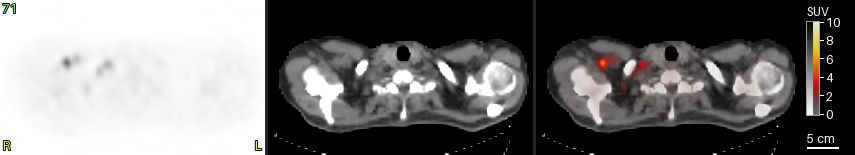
FDG PET/CT cross-sections from the top down: PET, CT and both together.
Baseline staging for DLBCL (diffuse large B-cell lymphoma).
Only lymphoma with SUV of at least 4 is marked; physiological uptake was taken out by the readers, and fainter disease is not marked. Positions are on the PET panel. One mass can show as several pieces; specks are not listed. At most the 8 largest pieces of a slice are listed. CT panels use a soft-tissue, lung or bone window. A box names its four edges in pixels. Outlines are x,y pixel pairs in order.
Slice 71, lower neck and thoracic inlet: tumour in the axilla, on the right, box left=65, top=60, right=70, bottom=67, SUVmax 5.8.
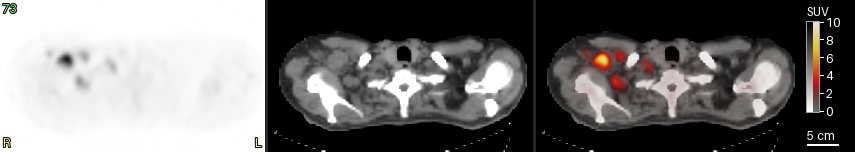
Slice 73, lower neck and thoracic inlet: tumour in the axilla, on the right, box left=58, top=55, right=73, bottom=67, SUVmax 9.2.
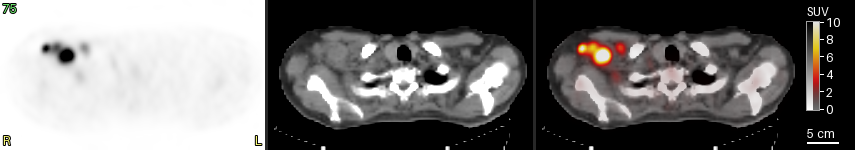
Slice 75, lower neck and thoracic inlet: tumour in the axilla, on the right, outline [45,43,42,46,43,53,56,55,60,65,70,65,75,60,75,51,72,48,64,48,60,43,49,45], SUVmax 15.5.
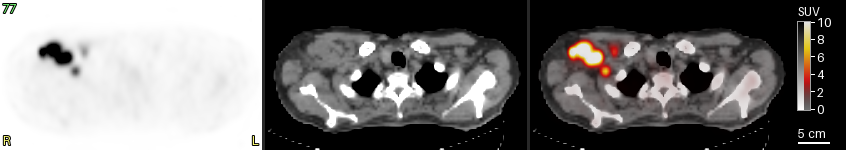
Slice 77, lower neck and thoracic inlet: tumour in the axilla, on the right, outline [53,40,43,45,37,54,43,60,49,58,53,60,55,65,60,67,69,65,72,62,72,53,57,40], SUVmax 16.6; on the right, box left=72, top=67, right=80, bottom=75, SUVmax 7.5.
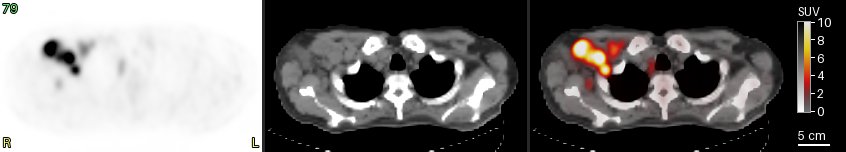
Slice 79, lower neck and thoracic inlet: tumour in the axilla, on the right, outline [48,40,42,46,42,54,55,62,66,65,73,75,79,75,80,65,77,63,75,53,72,50,67,50,57,40], SUVmax 16.2.
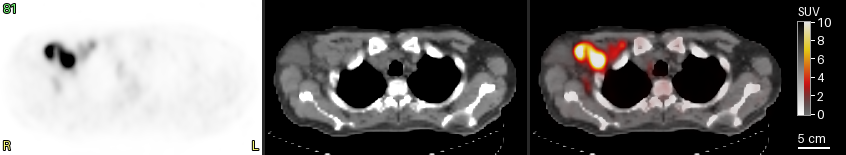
Slice 81, chest: tumour in the axilla, on the right, outline [51,42,45,45,45,57,48,60,56,58,63,70,72,70,77,62,77,55,66,50,59,42], SUVmax 16.7.
These slices show tumour from the thoracic inlet to the chest, in the axilla, on the right; the highest SUV on them is 16.7.